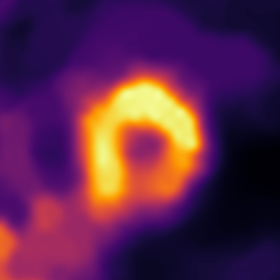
Myocardial perfusion SPECT with Tc-99m sestamibi at rest.
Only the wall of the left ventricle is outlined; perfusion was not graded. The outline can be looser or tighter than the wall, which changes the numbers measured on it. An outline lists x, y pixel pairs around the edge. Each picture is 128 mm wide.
On short-axis slices the anterior wall is at the top and the septum on the left; the apex points right on the vertical and up on the horizontal long axis.
Apical short-axis slice.
Wall outline [147, 73, 171, 81, 195, 108, 202, 135, 200, 162, 184, 180, 182, 192, 169, 201, 134, 203, 125, 211, 107, 212, 90, 196, 88, 174, 76, 148, 78, 121, 89, 100, 105, 95, 124, 80]; cavity [142, 133, 160, 143, 160, 155, 150, 163, 130, 153].
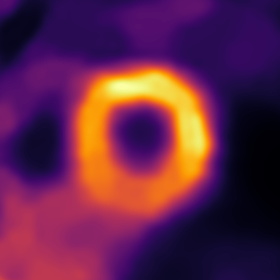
Short axis, mid-ventricle.
Wall outline [144, 66, 176, 70, 200, 90, 203, 109, 214, 129, 214, 147, 205, 171, 180, 201, 162, 211, 150, 212, 141, 220, 132, 220, 119, 211, 93, 211, 85, 202, 77, 178, 74, 130, 79, 101, 90, 79, 106, 70]; cavity [123, 105, 156, 105, 164, 111, 167, 152, 147, 175, 137, 175, 113, 153, 110, 118].
Mean counts as a share of the ventricle's peak: anterior wall 81%, lateral wall 76%, inferior wall 60% and septum 70%.
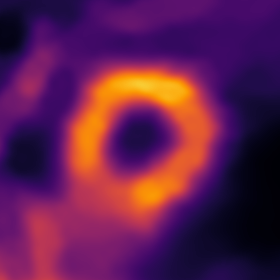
Basal short-axis slice.
Wall outline [108, 69, 173, 69, 198, 90, 209, 112, 212, 140, 202, 164, 189, 178, 187, 189, 175, 195, 152, 219, 128, 218, 86, 200, 78, 193, 70, 172, 74, 118, 85, 103, 87, 89]; cavity [127, 105, 159, 106, 171, 116, 177, 134, 176, 145, 163, 162, 144, 175, 116, 175, 103, 162, 108, 126].
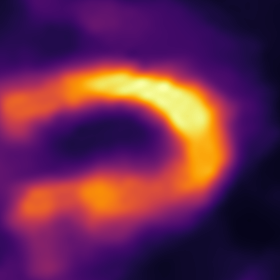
Vertical long axis.
Wall outline [116, 63, 186, 77, 223, 107, 228, 126, 224, 170, 200, 196, 156, 206, 125, 222, 108, 217, 85, 218, 70, 204, 68, 193, 82, 178, 113, 171, 156, 180, 175, 155, 169, 128, 141, 104, 126, 104, 117, 99, 48, 113, 37, 113, 29, 105, 31, 100, 44, 95, 45, 82, 51, 77].
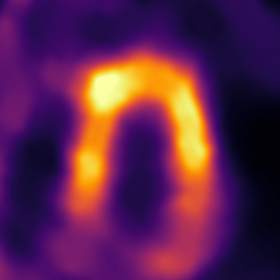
Horizontal long-axis slice.
Wall outline [131, 52, 156, 54, 189, 68, 203, 96, 201, 115, 213, 151, 211, 190, 199, 223, 182, 220, 175, 211, 173, 201, 181, 179, 169, 150, 172, 134, 162, 111, 153, 104, 138, 106, 118, 118, 109, 141, 110, 175, 96, 210, 78, 218, 68, 205, 70, 158, 82, 128, 76, 108, 75, 79].
Volume of the experts' 3D outline of the wall: 185 mL.